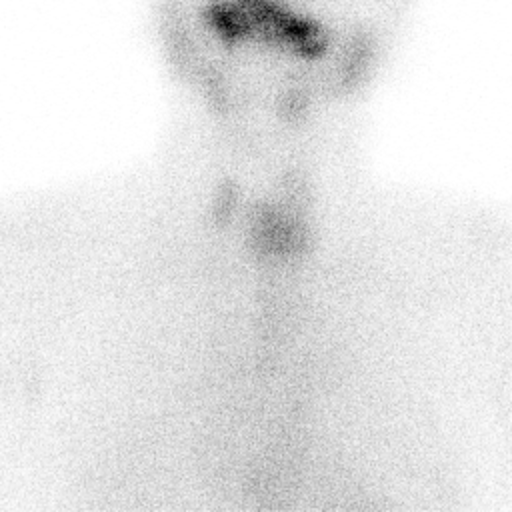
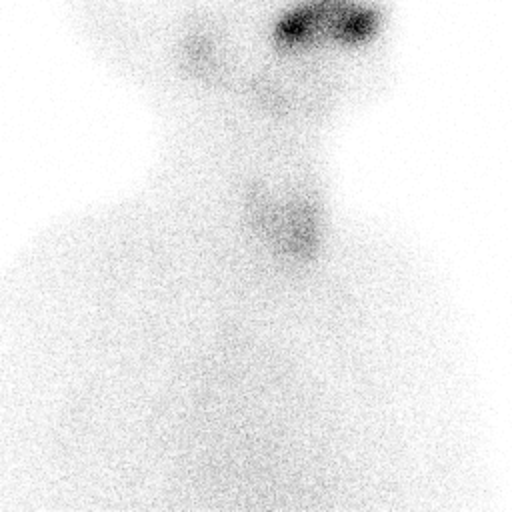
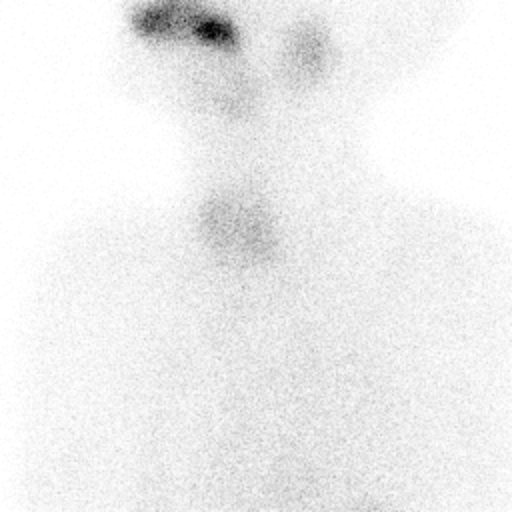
Thyroid scan on a gamma camera (technetium-99m pertechnetate).
Anterior, right anterior oblique and left anterior oblique views.
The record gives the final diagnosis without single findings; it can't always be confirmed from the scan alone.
Impression: multinodular goiter.